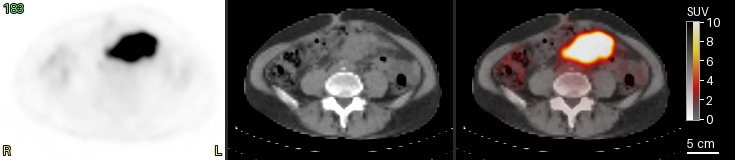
Axial 18F-FDG PET/CT slices; each shows PET in inverted grey, CT and fused PET/CT.
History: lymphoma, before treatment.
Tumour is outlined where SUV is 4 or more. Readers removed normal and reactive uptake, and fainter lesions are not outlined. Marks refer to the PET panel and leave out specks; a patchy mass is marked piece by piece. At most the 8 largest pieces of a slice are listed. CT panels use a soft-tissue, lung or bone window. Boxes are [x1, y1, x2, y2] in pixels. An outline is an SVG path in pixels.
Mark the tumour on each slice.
Slice 183, abdomen: tumour mainly on the left, crossing the midline, outline M142 30L121 35L105 51V57L128 65H134L142 60H152L158 54L160 43L154 35Z, SUVmax 19.4.
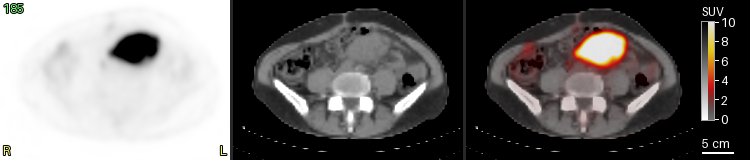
Slice 185, pelvis: tumour mainly on the left, crossing the midline, outline M129 32L110 48L108 55L111 58L139 68L158 56L160 38L157 35H152L149 32Z, SUVmax 18.6.
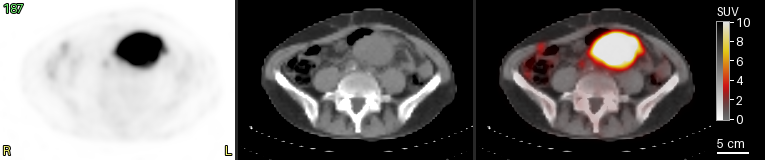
Slice 187, pelvis: tumour mainly on the left, crossing the midline, outline M136 30L118 40L112 54L121 63H126L131 68L147 70L168 50L159 35Z, SUVmax 18.3.
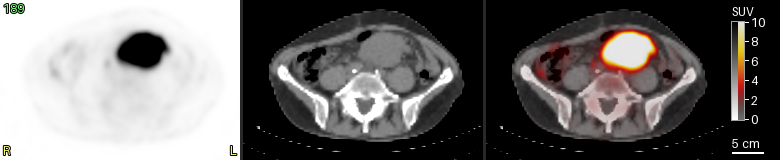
Slice 189, pelvis: tumour mainly on the left, crossing the midline, outline M144 30L131 32L117 46L115 59L126 68L154 70L163 61V56L170 52V46L162 35Z, SUVmax 18.0.
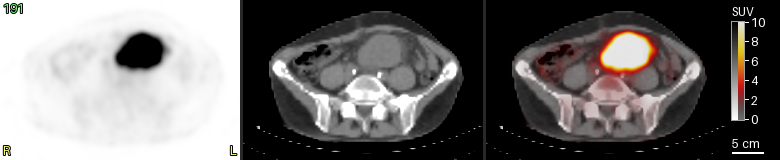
Slice 191, pelvis: tumour mainly on the left, crossing the midline, outline M134 32L125 38V41L117 49L115 64L131 73L141 70L145 73L162 65L170 52L163 39L149 32Z, SUVmax 18.7.
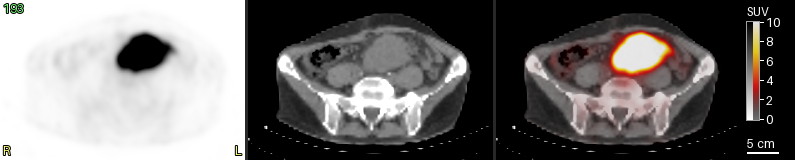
Slice 193, pelvis: tumour mainly on the left, crossing the midline, outline M139 32L117 51L115 64L121 73L139 75L149 73L164 65L175 54V48L167 40L151 32Z, SUVmax 18.3.
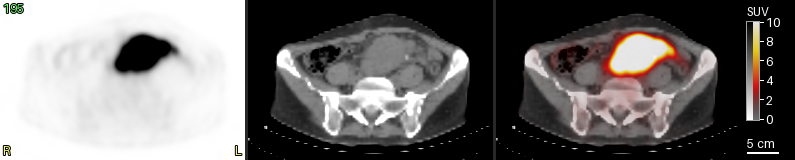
Slice 195, pelvis: tumour mainly on the left, crossing the midline, outline M139 32L136 35H131L120 46L112 61V69L118 75H144L172 55L177 57L181 54L164 37Z, SUVmax 18.4.
These slices show tumour from the abdomen to the pelvis, mainly on the left, crossing the midline; the highest SUV on them is 19.4.
Tissue diagnosis: DLBCL (diffuse large B-cell lymphoma).